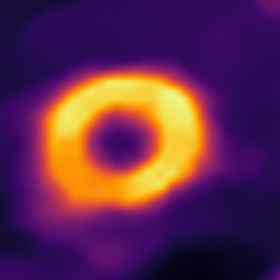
Cardiac SPECT, 99mTc-sestamibi at rest.
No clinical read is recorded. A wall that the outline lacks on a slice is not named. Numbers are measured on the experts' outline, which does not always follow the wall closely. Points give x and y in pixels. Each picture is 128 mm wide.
Apical short-axis slice.
Anterior wall at x=124, y=89, lateral wall at x=185, y=140, inferior wall at x=124, y=191 and septum at x=61, y=140.
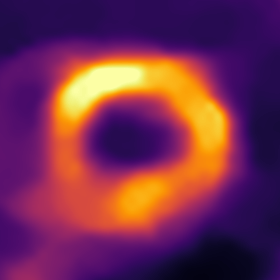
Short axis, mid-ventricle.
Anterior wall at x=136, y=73, lateral wall at x=210, y=139, inferior wall at x=136, y=206 and septum at x=62, y=139.
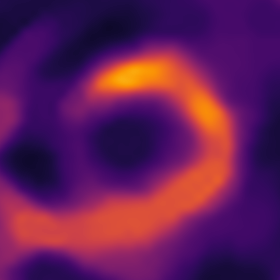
Basal short-axis slice.
Anterior wall at x=155, y=70, lateral wall at x=218, y=137 and inferior wall at x=156, y=205.
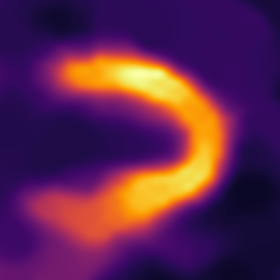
Vertical long axis.
Anterior wall at x=133, y=74, apex at x=208, y=133 and inferior wall at x=133, y=204.
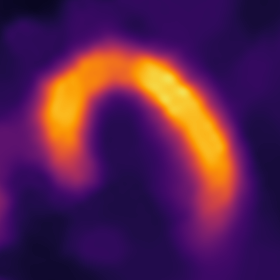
Horizontal long axis.
Apex at x=128, y=67, lateral wall at x=208, y=142 and septum at x=61, y=141.